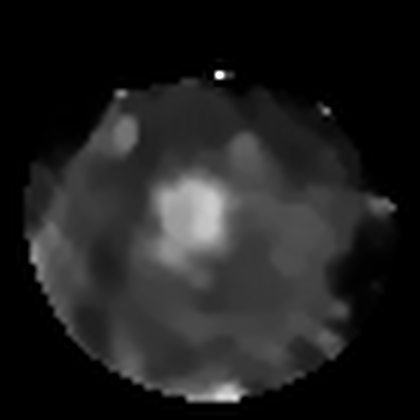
Cardiac SPECT, 99mTc-sestamibi at rest.
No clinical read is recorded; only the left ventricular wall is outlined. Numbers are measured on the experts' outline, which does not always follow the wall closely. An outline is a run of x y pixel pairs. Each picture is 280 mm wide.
The front of the chest is at the top and the patient's left on the right.
Transaxial slice 1 of 7, from the top down, 12 mm apart.
Wall outline 183 168 206 168 233 182 239 189 239 224 218 257 207 257 194 269 171 269 158 262 150 248 150 237 156 230 156 219 150 212 150 189 159 180 170 180.
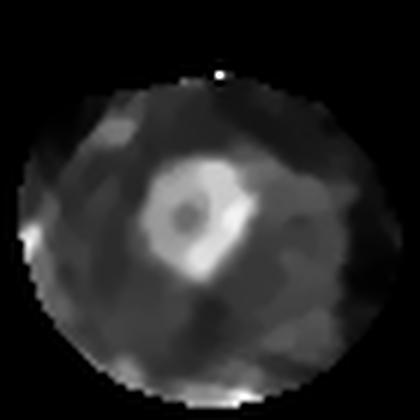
Slice 2.
Wall outline 177 156 230 156 246 172 255 175 263 189 263 212 250 237 240 242 231 269 212 281 195 281 188 287 174 285 166 270 138 248 138 213 144 206 150 177.
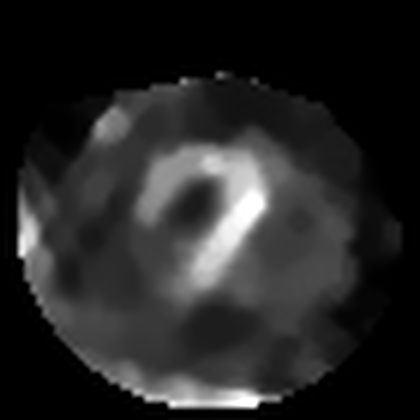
Slice 3.
Wall outline 177 144 235 144 242 155 261 163 269 177 269 218 253 234 225 281 200 299 171 299 162 290 162 279 174 266 175 242 191 238 216 212 214 186 206 179 195 179 157 221 146 220 143 212 134 208 144 188 144 171 151 158.
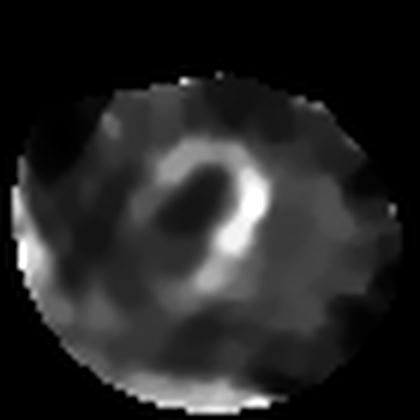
Slice 4.
Wall outline 183 138 230 138 245 146 267 168 275 183 275 200 262 231 252 236 244 261 234 266 233 278 212 299 166 299 162 295 168 284 191 273 204 254 204 237 228 206 228 172 223 167 201 167 188 179 171 179 164 185 151 183 151 158.
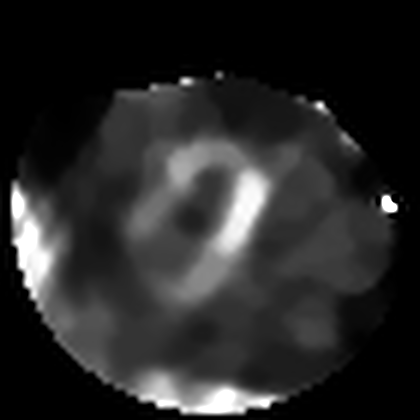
Slice 5.
Wall outline 195 138 230 138 251 152 275 177 275 194 244 255 234 260 233 278 215 297 166 299 156 284 157 278 173 274 208 233 222 200 222 189 228 182 221 169 207 167 197 177 197 188 188 197 169 189 162 176 168 164 169 146 188 144.
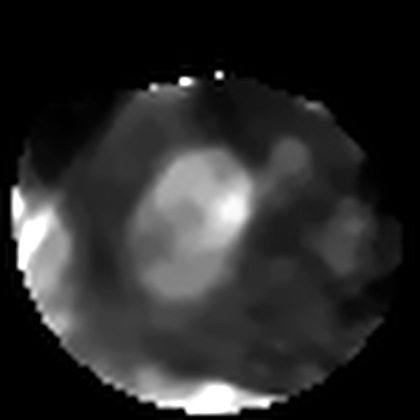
Slice 6.
Wall outline 183 144 212 144 224 150 245 164 263 189 263 200 245 236 233 249 233 266 227 278 206 299 183 299 170 287 147 287 138 278 138 237 132 230 132 213 150 182 152 168.
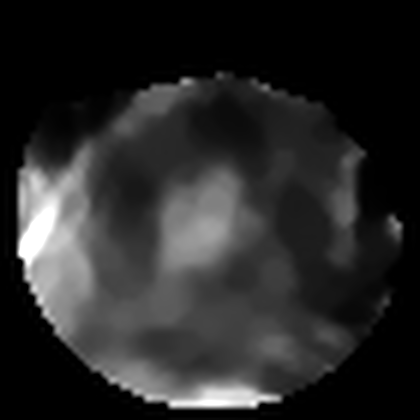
Slice 7.
Wall outline 207 180 218 180 233 195 233 248 200 269 177 269 170 263 159 263 150 254 150 237 156 230 156 213 162 201 177 186 200 186.
Volume of the experts' 3D outline of the wall: 397 mL.